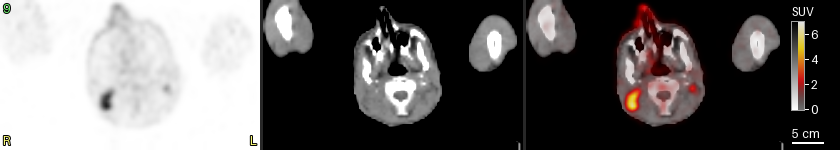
FDG PET/CT cross-sections from the top down: PET, CT and both together.
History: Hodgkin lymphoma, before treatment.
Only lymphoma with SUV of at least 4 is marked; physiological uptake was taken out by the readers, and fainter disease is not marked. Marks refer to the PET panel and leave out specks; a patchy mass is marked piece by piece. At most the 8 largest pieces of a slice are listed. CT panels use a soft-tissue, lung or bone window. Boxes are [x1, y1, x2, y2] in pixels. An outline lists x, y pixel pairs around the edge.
{"slice": 9, "level": "neck", "tumour": [{"place": "on the right", "box": [102, 93, 110, 110], "suv_max": 6.2}]}
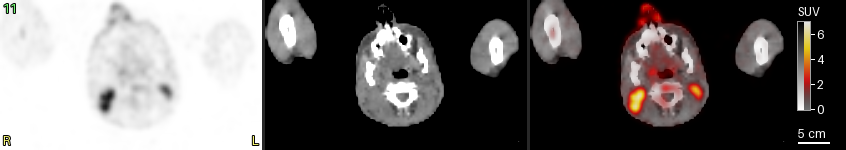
{"slice": 11, "level": "neck", "tumour": [{"place": "on the right", "outline": [108, 90, 102, 96, 100, 107, 103, 110, 110, 109, 110, 101, 115, 97, 112, 90], "suv_max": 6.5}, {"place": "on the left", "box": [162, 87, 170, 95], "suv_max": 4.7}]}
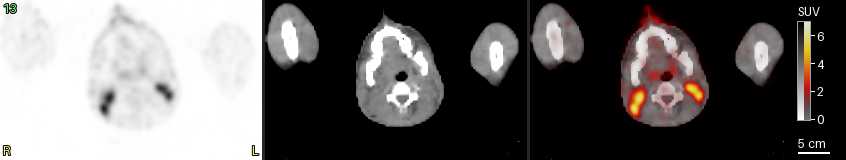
{"slice": 13, "level": "neck", "tumour": [{"place": "on the right", "outline": [110, 92, 105, 95, 105, 101, 100, 105, 100, 110, 106, 115, 107, 107, 115, 96], "suv_max": 6.3}, {"place": "on the left", "outline": [158, 85, 157, 89, 165, 94, 168, 101, 169, 101, 172, 93, 164, 85], "suv_max": 5.8}]}
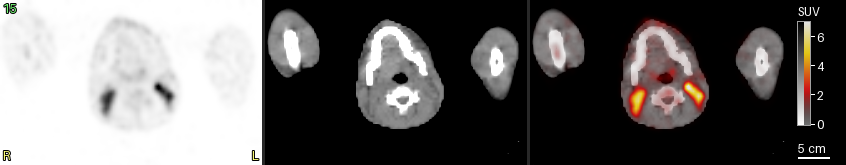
{"slice": 15, "level": "neck", "tumour": [{"place": "on the right", "outline": [110, 90, 102, 96, 105, 112, 110, 109, 112, 97, 115, 93], "suv_max": 5.9}, {"place": "on the left", "outline": [157, 82, 155, 90, 170, 103, 172, 93], "suv_max": 7.8}]}
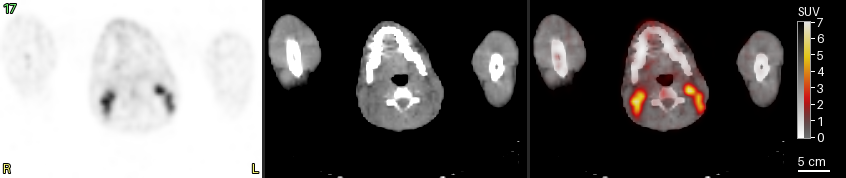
{"slice": 17, "level": "neck", "tumour": [{"place": "on the right", "outline": [108, 93, 102, 99, 105, 110, 110, 110, 110, 104, 115, 96], "suv_max": 6.3}, {"place": "on the left", "box": [155, 85, 165, 95], "suv_max": 6.1}, {"place": "on the left", "box": [167, 95, 172, 110], "suv_max": 4.8}]}
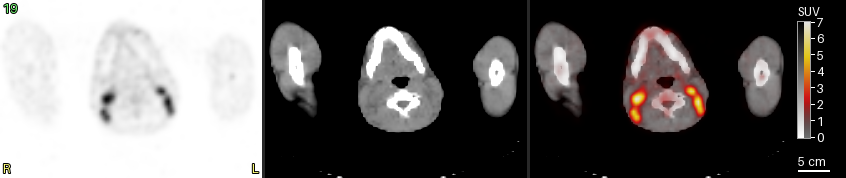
{"slice": 19, "level": "neck", "tumour": [{"place": "on the right", "box": [102, 93, 115, 105], "suv_max": 7.0}, {"place": "on the right", "box": [102, 110, 110, 120], "suv_max": 5.2}, {"place": "on the left", "box": [157, 88, 165, 95], "suv_max": 6.0}, {"place": "on the left", "box": [165, 98, 172, 113], "suv_max": 6.5}]}
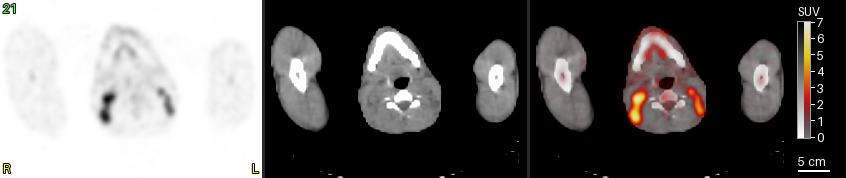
{"slice": 21, "level": "neck", "tumour": [{"place": "on the right", "outline": [108, 93, 102, 99, 105, 109, 100, 113, 106, 123, 110, 120, 110, 114, 107, 110, 115, 99, 112, 93], "suv_max": 6.9}, {"place": "on the left", "box": [167, 103, 172, 113], "suv_max": 4.4}]}
On these slices: tumour at the level of the neck, on both sides, SUVmax 7.8.